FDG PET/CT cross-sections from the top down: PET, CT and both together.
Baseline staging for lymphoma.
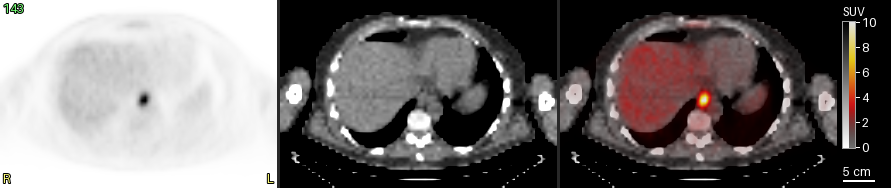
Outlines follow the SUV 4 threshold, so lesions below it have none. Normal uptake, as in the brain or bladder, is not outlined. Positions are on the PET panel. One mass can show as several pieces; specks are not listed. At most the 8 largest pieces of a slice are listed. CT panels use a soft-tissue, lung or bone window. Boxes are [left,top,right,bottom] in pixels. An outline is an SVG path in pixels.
Slice 143, diaphragm: tumour near the midline, box [140,92,150,106], SUVmax 10.8.
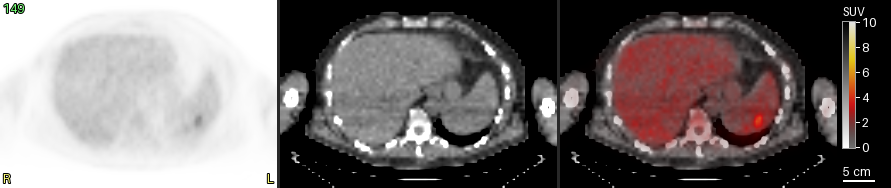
Slice 149, abdomen: tumour in the spleen, box [195,116,202,123], SUVmax 4.6.
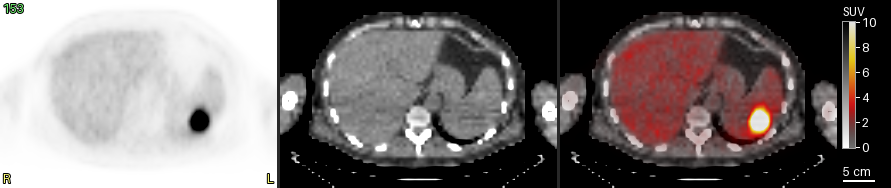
Slice 153, abdomen: tumour in the spleen, outline M196 106L188 117V129L192 133H205L212 117L204 106Z, SUVmax 18.9.
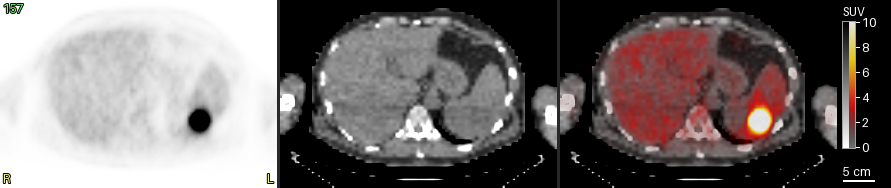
Slice 157, abdomen: tumour in the spleen, outline M196 106L188 114V132L200 137L209 132L212 114L208 106Z, SUVmax 18.7.
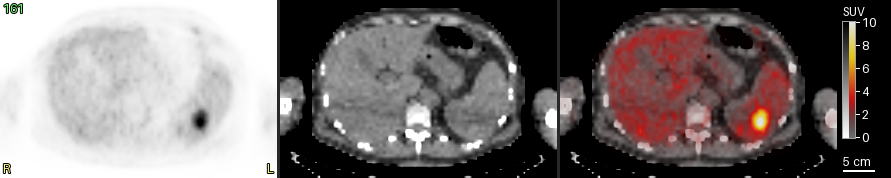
Slice 161, abdomen: tumour in the spleen, box [192,110,209,133], SUVmax 12.4.
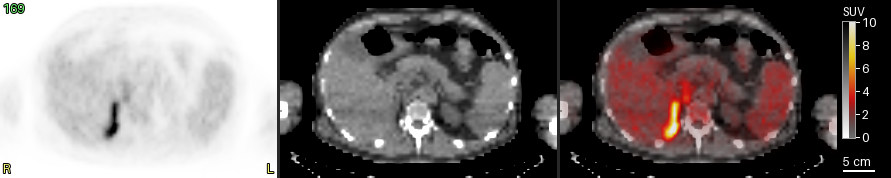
Slice 169, abdomen: tumour on the right, outline M114 98L109 104V125L103 127V136L107 140L115 137L120 129L117 117L120 104Z, SUVmax 13.1; on the right, box [123,96,130,99], SUVmax 4.4.
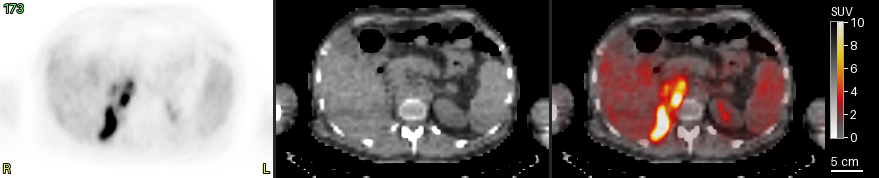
Slice 173, abdomen: tumour on the right, outline M127 79L121 89L113 86L109 90L110 96L118 93L119 98L114 106L110 103L106 107V121L99 131L100 140H109L116 133L119 117L116 115L126 109L133 95V80Z, SUVmax 18.4.
On these slices: tumour from the diaphragm to the abdomen, partly in the spleen, on both sides, SUVmax 18.9.
Histology: diffuse large B-cell lymphoma.